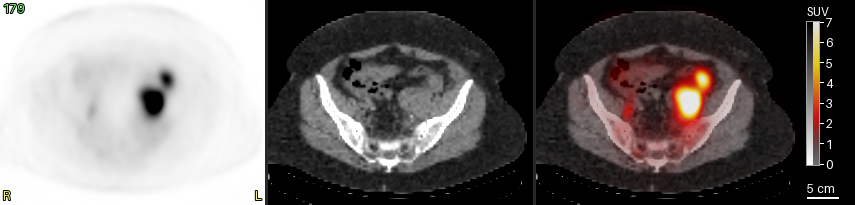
Axial 18F-FDG PET/CT slices; each shows PET in inverted grey, CT and fused PET/CT.
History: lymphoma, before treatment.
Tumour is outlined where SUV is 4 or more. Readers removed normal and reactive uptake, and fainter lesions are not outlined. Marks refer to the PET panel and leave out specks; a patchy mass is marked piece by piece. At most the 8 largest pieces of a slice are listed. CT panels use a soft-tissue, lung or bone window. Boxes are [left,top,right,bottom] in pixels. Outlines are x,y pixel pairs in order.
Slice 179, pelvis:
- On the left, outline [146,87,140,93,142,109,149,118,156,118,165,107,165,93,159,87], SUVmax 13.2
- On the left, box [160,72,173,88], SUVmax 7.3
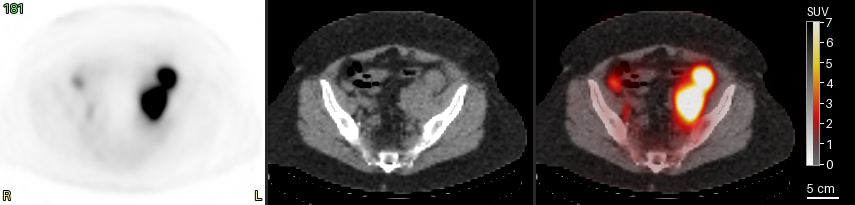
Slice 181, pelvis: tumour on the left, outline [159,67,155,73,157,81,140,93,140,109,151,123,156,123,163,116,168,106,168,96,178,84,178,74,171,67], SUVmax 15.3.
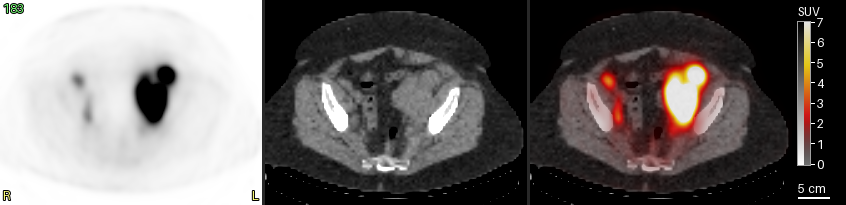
Slice 183, pelvis: tumour on the left, outline [160,65,154,72,143,72,137,78,135,85,137,109,148,125,157,125,165,117,167,97,177,80,177,73,169,65], SUVmax 16.6.
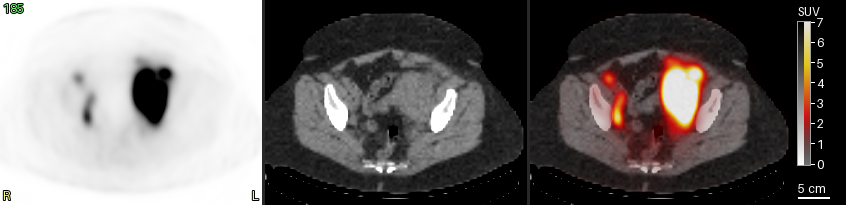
Slice 185, pelvis:
- On the right, box [85,107,90,123], SUVmax 6.1
- On the left, outline [143,65,132,78,132,102,135,104,135,110,156,128,162,122,167,110,172,70,168,67], SUVmax 15.4
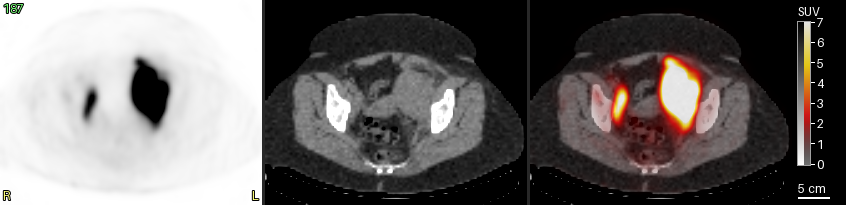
Slice 187, pelvis:
- On the right, box [85,90,97,118], SUVmax 8.0
- On the left, outline [138,57,135,60,137,69,132,76,130,97,135,110,153,128,158,128,167,110,170,83,147,60], SUVmax 16.8
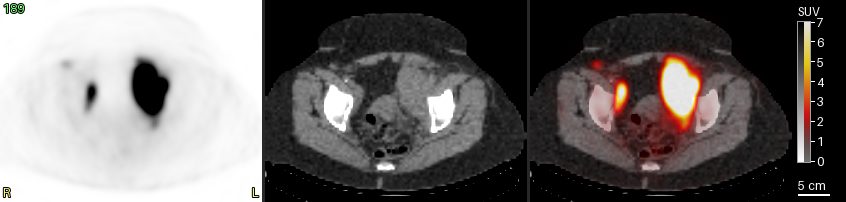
Slice 189, pelvis:
- On the right, box [87,85,97,107], SUVmax 8.6
- On the left, outline [138,60,132,71,132,96,137,106,153,122,157,122,165,106,170,81,160,74,154,62], SUVmax 15.4
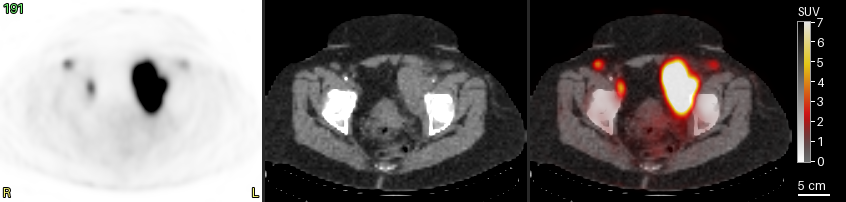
Slice 191, pelvis:
- On the right, box [90,85,92,92], SUVmax 4.6
- On the left, outline [145,60,138,62,132,68,132,86,142,109,148,115,154,115,162,107,162,99,167,92,167,78,157,71,152,60], SUVmax 14.5
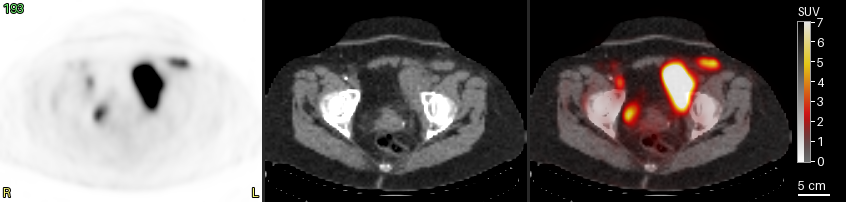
Slice 193, pelvis:
- On the left, outline [143,62,132,68,132,81,140,94,142,104,148,110,156,110,160,104,160,96,165,89,165,81,149,62], SUVmax 15.4
- In the groin or lower iliac region, on the left, box [172,60,187,67], SUVmax 5.4
These slices show tumour at the level of the pelvis, on both sides; the highest SUV on them is 16.8.
Tissue diagnosis: follicular lymphoma.